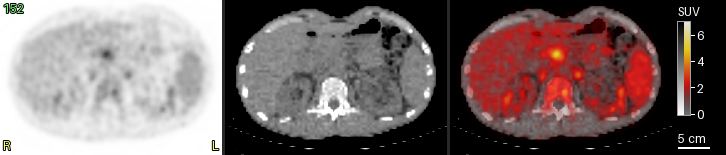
Axial 18F-FDG PET/CT slices; each shows PET in inverted grey, CT and fused PET/CT.
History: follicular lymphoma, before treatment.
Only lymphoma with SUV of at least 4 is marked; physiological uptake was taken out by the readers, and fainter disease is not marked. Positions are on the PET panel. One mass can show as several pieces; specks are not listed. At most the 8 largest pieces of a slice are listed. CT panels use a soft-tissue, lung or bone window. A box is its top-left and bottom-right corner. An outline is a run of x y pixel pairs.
Slice 152, abdomen: tumour near the midline, box (102, 50), (110, 58), SUVmax 5.4.
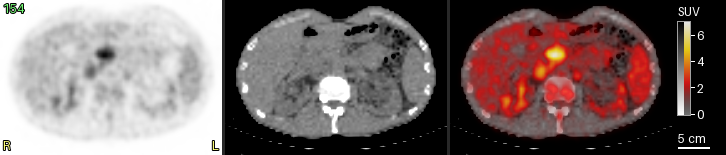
Slice 154, abdomen: tumour on the right, box (90, 68), (95, 75), SUVmax 4.4; near the midline, box (97, 47), (115, 60), SUVmax 6.8.
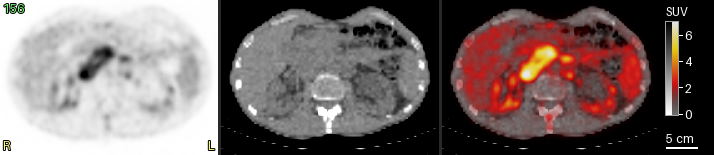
Slice 156, abdomen: tumour mainly on the right, crossing the midline, outline 99 47 93 53 90 61 80 68 78 77 81 80 90 80 102 65 115 57 112 47, SUVmax 8.0; on the left, box (120, 57), (128, 62), SUVmax 5.0.
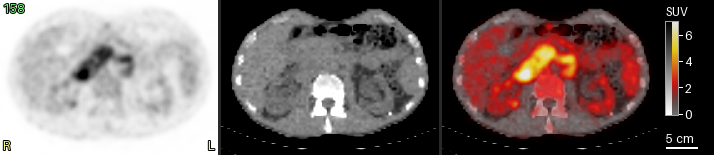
Slice 158, abdomen: tumour mainly on the right, crossing the midline, outline 101 45 92 57 89 57 78 68 77 72 73 73 76 80 84 83 90 80 94 73 115 57 112 47, SUVmax 8.4; on the left, outline 126 55 118 59 118 60 130 66 125 72 130 75 133 69 133 58, SUVmax 5.9.
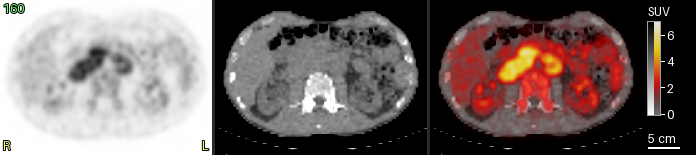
Slice 160, abdomen: tumour on the right, outline 94 47 90 50 90 56 86 60 80 60 75 65 70 73 73 80 84 80 102 65 107 50, SUVmax 6.3; on the left, outline 118 55 114 62 124 63 125 66 121 70 117 67 117 72 130 72 132 65 122 55, SUVmax 5.0.
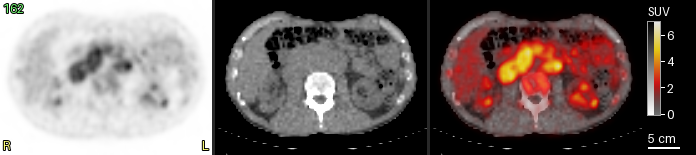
Slice 162, abdomen: tumour mainly on the right, crossing the midline, outline 96 47 84 62 79 62 70 68 72 82 84 80 88 73 94 73 102 62 102 54 112 50 112 49 106 47 101 50, SUVmax 6.0; on the left, box (115, 60), (132, 70), SUVmax 6.4.
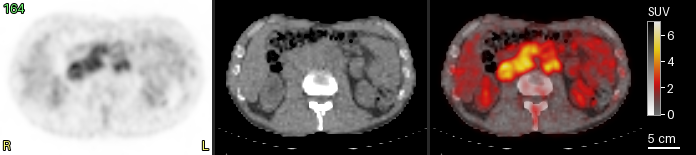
Slice 164, abdomen: tumour on the right, outline 98 45 86 60 82 61 81 64 74 62 70 65 72 77 81 78 84 70 102 67 100 54 106 53 107 48, SUVmax 6.0; on the left, box (115, 60), (130, 70), SUVmax 5.2.
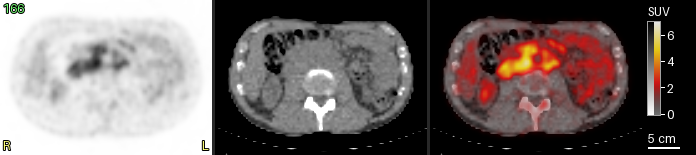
Slice 166, abdomen: tumour on the right, outline 99 45 92 48 91 60 82 67 76 61 69 72 79 75 84 70 97 70 102 65 100 56 108 52, SUVmax 6.3; on the left, box (115, 60), (127, 70), SUVmax 4.9.
On these slices: tumour at the level of the abdomen, on both sides, SUVmax 8.4.